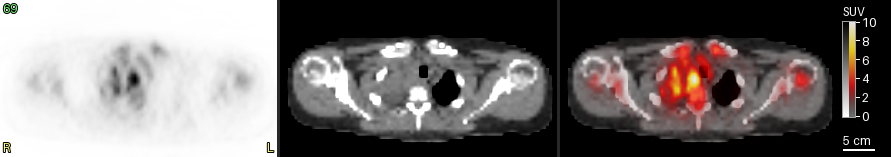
PET/CT with FDG, axial slices, top to bottom.
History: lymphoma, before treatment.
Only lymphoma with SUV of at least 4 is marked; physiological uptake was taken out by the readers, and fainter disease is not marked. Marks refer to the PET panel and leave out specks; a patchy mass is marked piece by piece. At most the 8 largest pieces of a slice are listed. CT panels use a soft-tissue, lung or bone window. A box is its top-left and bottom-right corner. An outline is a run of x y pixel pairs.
Slice 69, lower neck and thoracic inlet:
- On the right, box (110, 67), (123, 97), SUVmax 7.4
- In bone, on the right, box (120, 47), (127, 53), SUVmax 4.1
- On the right, box (120, 57), (127, 67), SUVmax 4.6
- Near the midline, box (127, 67), (140, 90), SUVmax 10.3
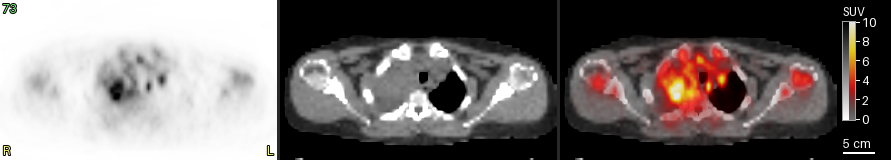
Slice 73, lower neck and thoracic inlet:
- On the right, outline 124 60 132 64 130 72 136 78 140 96 118 106 110 102 100 78 108 78 112 70 122 78 124 68 128 66, SUVmax 11.2
- Near the midline, box (137, 57), (153, 70), SUVmax 6.5
- On the left, box (157, 73), (167, 86), SUVmax 8.4
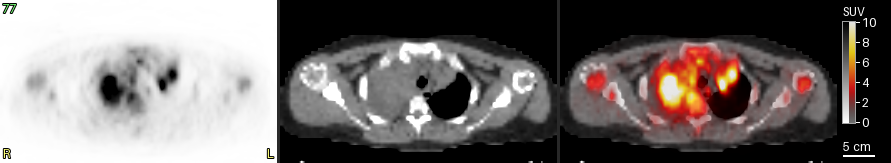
Slice 77, chest:
- In the mediastinum, on the right, outline 131 50 137 61 128 63 125 70 117 67 116 67 120 71 118 73 112 73 103 67 106 63 106 62 97 71 100 82 97 92 103 105 111 110 119 110 122 103 130 106 136 96 140 96 137 91 137 68 144 65 144 58 138 57 137 51, SUVmax 14.4
- On the left, outline 171 63 157 74 157 86 161 93 166 93 172 83 177 82 177 64, SUVmax 15.6
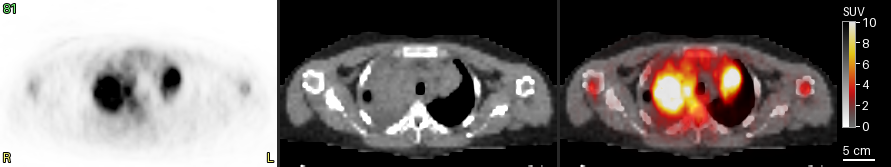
Slice 81, chest:
- In the mediastinum, on the right, outline 125 60 118 70 108 63 97 74 90 88 97 110 108 117 119 117 125 110 129 114 135 104 140 103 134 92 137 75 130 71 133 64, SUVmax 13.9
- Near the midline, box (140, 50), (144, 60), SUVmax 4.3
- On the left, outline 165 60 164 68 160 71 160 92 164 100 170 100 180 90 180 67, SUVmax 16.1
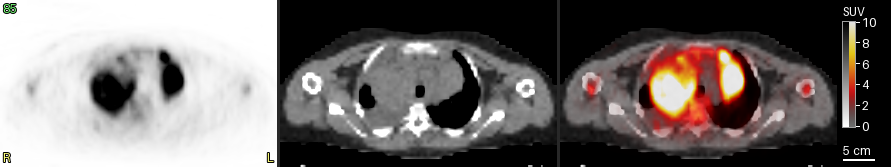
Slice 85, chest:
- In the mediastinum, on the right, outline 122 53 117 57 120 65 118 70 106 63 97 67 90 78 90 99 94 107 111 120 125 114 137 102 133 96 137 92 137 68 130 65 127 55, SUVmax 15.3
- Near the midline, box (130, 50), (140, 60), SUVmax 4.4
- On the left, outline 158 50 160 92 168 105 184 89 184 72 166 50, SUVmax 14.4
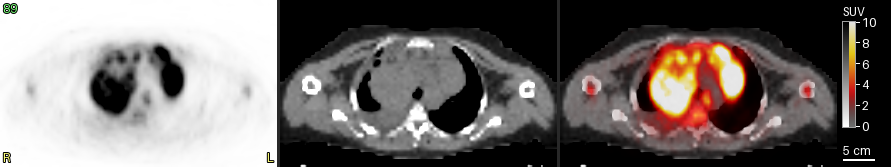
Slice 89, chest:
- In the mediastinum, on both sides of the midline, outline 155 43 151 47 144 47 143 52 136 44 126 50 108 50 97 61 97 68 90 78 90 99 97 110 108 117 122 117 130 109 130 102 137 92 137 65 144 54 147 63 157 72 160 89 168 100 176 100 184 92 184 68 180 61 174 59 174 55 162 43, SUVmax 17.3
- In the mediastinum, on the left, box (144, 94), (150, 107), SUVmax 6.3
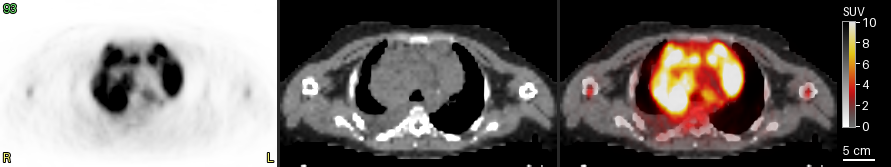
Slice 93, chest: tumour in the mediastinum, on both sides of the midline, outline 108 43 100 54 100 65 90 81 90 92 97 106 114 120 130 109 132 94 139 94 145 107 164 105 145 84 142 90 140 88 137 75 142 67 157 72 160 89 168 100 173 100 184 89 184 68 162 43 152 43 142 53 140 47 135 50 133 47, SUVmax 15.2.
These slices show tumour from the thoracic inlet to the chest, mostly in the mediastinum, on both sides; the highest SUV on them is 17.3.
Histology: Hodgkin lymphoma.